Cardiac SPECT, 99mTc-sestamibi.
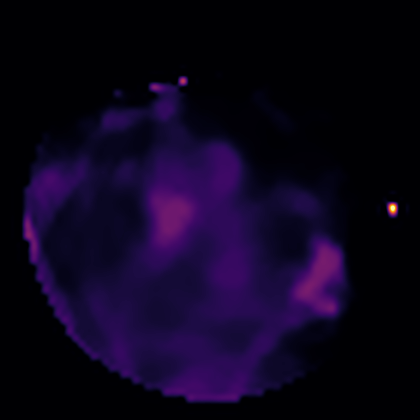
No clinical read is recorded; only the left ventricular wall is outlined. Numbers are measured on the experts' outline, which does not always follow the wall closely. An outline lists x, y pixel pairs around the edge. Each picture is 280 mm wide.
The front of the chest is at the top and the patient's left on the right.
Transaxial slice 1 of 9, from the top down, 12 mm apart.
Wall outline [171, 204, 183, 205, 185, 212, 177, 227, 166, 233, 162, 229, 162, 213].
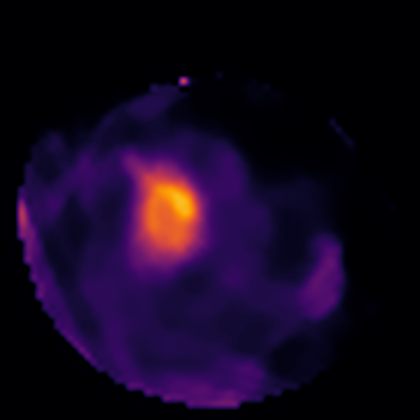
Slice 2.
Wall outline [171, 168, 177, 169, 180, 177, 203, 195, 203, 242, 176, 263, 147, 263, 132, 242, 138, 178, 142, 174, 164, 174].
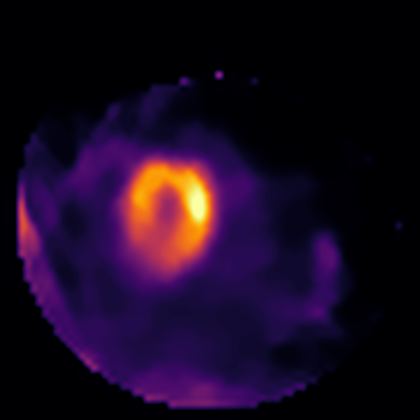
Slice 3.
Wall outline [147, 156, 176, 156, 183, 162, 200, 162, 215, 177, 215, 188, 221, 195, 221, 218, 209, 248, 191, 267, 166, 279, 150, 273, 128, 251, 126, 237, 120, 230, 120, 195, 126, 188, 126, 177, 133, 164].
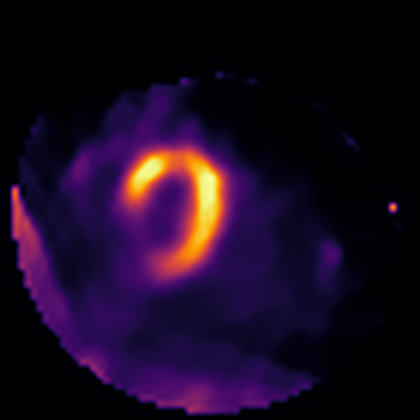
Slice 4.
Wall outline [147, 144, 194, 144, 209, 152, 233, 183, 233, 206, 209, 260, 200, 269, 170, 281, 156, 279, 146, 259, 159, 246, 173, 243, 186, 189, 171, 179, 140, 215, 129, 215, 120, 206, 120, 177, 128, 162].
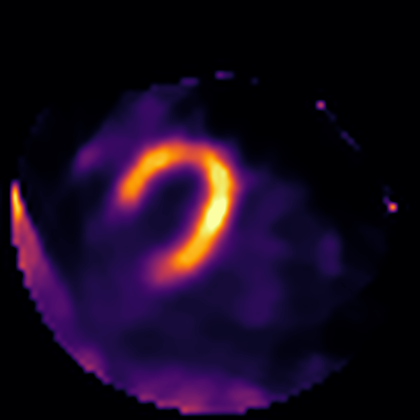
Slice 5.
Wall outline [159, 138, 218, 144, 239, 171, 239, 200, 233, 207, 233, 224, 221, 248, 197, 273, 164, 287, 150, 278, 150, 261, 186, 230, 204, 188, 197, 170, 177, 167, 165, 173, 134, 209, 123, 209, 114, 200, 114, 189, 128, 162].
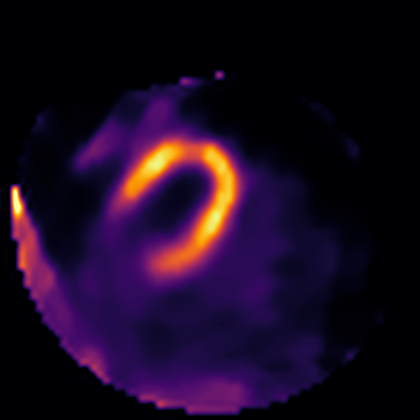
Slice 6.
Wall outline [165, 132, 215, 140, 239, 165, 245, 188, 239, 195, 233, 224, 207, 263, 188, 275, 159, 281, 146, 269, 144, 261, 156, 248, 176, 240, 190, 227, 210, 194, 210, 177, 200, 167, 177, 167, 155, 189, 118, 213, 114, 211, 114, 195, 140, 150].
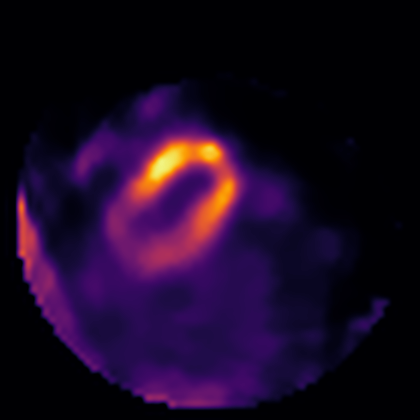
Slice 7.
Wall outline [177, 132, 194, 132, 201, 138, 221, 140, 245, 188, 221, 225, 215, 242, 203, 255, 176, 269, 159, 269, 147, 275, 108, 236, 108, 213, 120, 200, 140, 162, 162, 140]; cavity [195, 168, 207, 174, 209, 187, 198, 194, 183, 221, 146, 239, 132, 237, 126, 230, 128, 222, 149, 208, 180, 176].
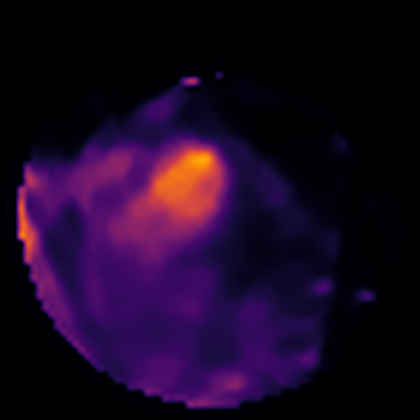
Slice 8.
Wall outline [177, 144, 213, 145, 227, 171, 227, 188, 221, 195, 221, 206, 207, 226, 188, 239, 170, 240, 165, 251, 153, 257, 140, 245, 120, 243, 108, 225, 124, 209, 128, 198, 143, 189, 151, 164].
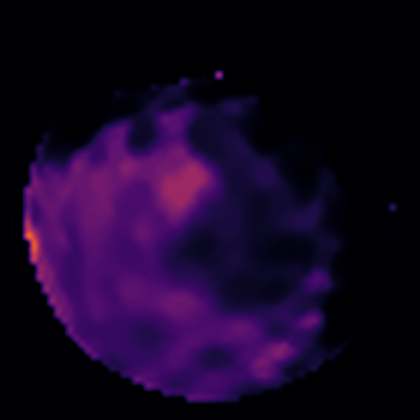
Slice 9.
Wall outline [189, 162, 203, 164, 209, 171, 209, 182, 185, 213, 171, 215, 162, 206, 162, 195, 170, 180].
Outlined in 3D, the left ventricular wall measures 346 mL.